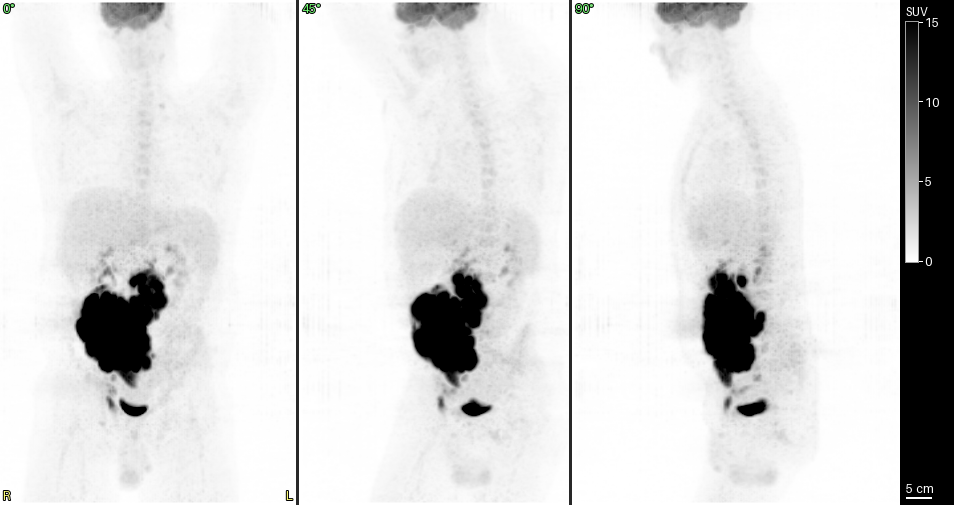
18F-FDG PET projections (MIP), front view first, scale to SUV 15.
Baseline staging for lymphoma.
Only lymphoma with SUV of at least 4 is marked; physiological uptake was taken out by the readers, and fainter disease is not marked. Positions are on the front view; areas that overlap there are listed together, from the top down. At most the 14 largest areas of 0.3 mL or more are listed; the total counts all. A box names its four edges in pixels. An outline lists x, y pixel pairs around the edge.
1. Outline [155, 259, 143, 260, 147, 267, 130, 273, 130, 295, 127, 297, 113, 291, 109, 284, 96, 286, 82, 299, 74, 321, 74, 331, 85, 345, 85, 355, 98, 364, 102, 373, 116, 374, 131, 389, 138, 387, 138, 375, 151, 370, 151, 362, 158, 356, 151, 351, 149, 326, 159, 320, 159, 314, 170, 303, 165, 293, 165, 275, 154, 267]: from the abdomen to the pelvis, on both sides of the midline, mainly on the right, 1,899 mL, SUVmax 35.2.
2. Box left=106, top=384, right=117, bottom=412: at the level of the pelvis, on the right, 8.3 mL, SUVmax 12.5.
Total metabolic tumour volume: 1,907 mL. SUVmax 35.2. All outlined disease lies below the diaphragm. Greatest distance between two areas: 14 cm.
Tissue diagnosis: DLBCL (diffuse large B-cell lymphoma).